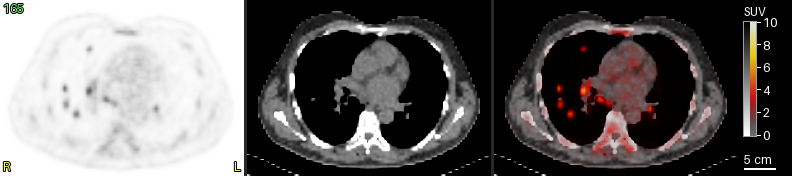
PET/CT with FDG, axial slices, top to bottom.
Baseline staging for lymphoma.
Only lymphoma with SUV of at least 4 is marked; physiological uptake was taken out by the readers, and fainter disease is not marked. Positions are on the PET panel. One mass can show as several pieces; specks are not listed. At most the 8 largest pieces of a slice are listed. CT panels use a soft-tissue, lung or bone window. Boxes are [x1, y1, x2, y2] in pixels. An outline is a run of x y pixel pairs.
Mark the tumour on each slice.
Slice 165, chest: tumour on the right, box [86, 87, 92, 94], SUVmax 6.6.
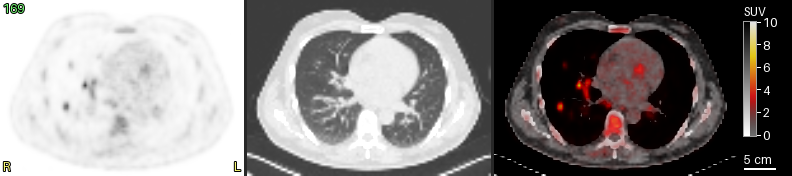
Slice 169, chest: tumour on the right, box [64, 105, 69, 110], SUVmax 6.0.
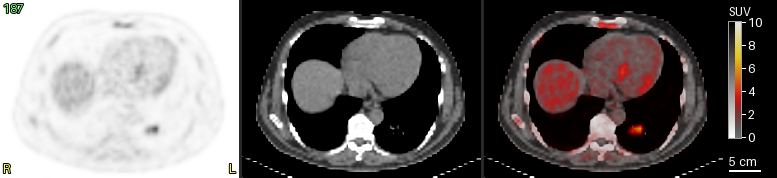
Slice 187, chest: tumour on the left, box [148, 127, 158, 132], SUVmax 6.6.
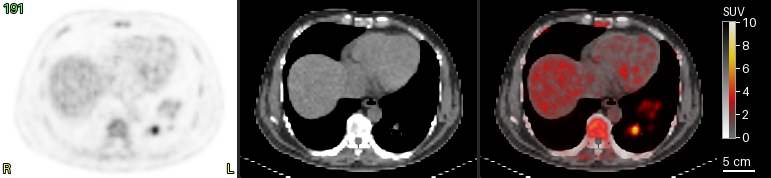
Slice 191, diaphragm: tumour on the left, box [150, 127, 158, 135], SUVmax 8.8.
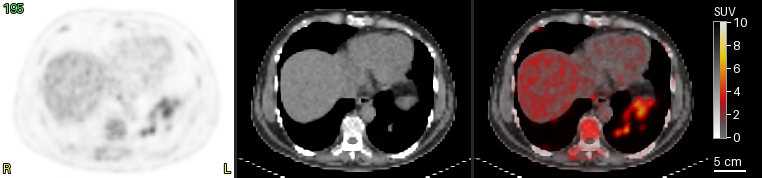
Slice 195, diaphragm: tumour on the left, box [142, 127, 155, 135], SUVmax 6.0; in the spleen, outline 164 99 158 107 163 109 163 117 170 117 173 107, SUVmax 6.7.
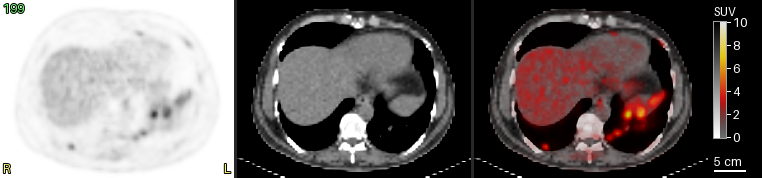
Slice 199, diaphragm: tumour on the left, box [150, 109, 158, 119], SUVmax 8.2; in the spleen, box [163, 107, 170, 119], SUVmax 6.4; in the spleen, box [175, 97, 186, 104], SUVmax 4.7.
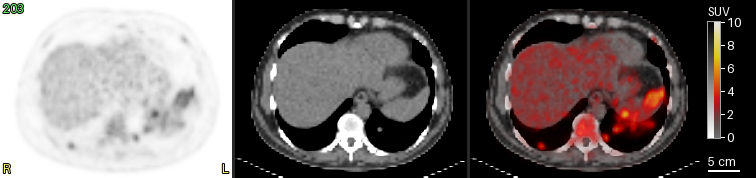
Slice 203, diaphragm: tumour on the left, box [145, 127, 150, 132], SUVmax 4.5; on the left, box [150, 109, 158, 119], SUVmax 6.3; in the spleen, box [176, 89, 194, 107], SUVmax 5.9.
On these slices: tumour from the chest to the diaphragm, partly in the spleen, on both sides, SUVmax 8.8.
Tissue diagnosis: Hodgkin lymphoma.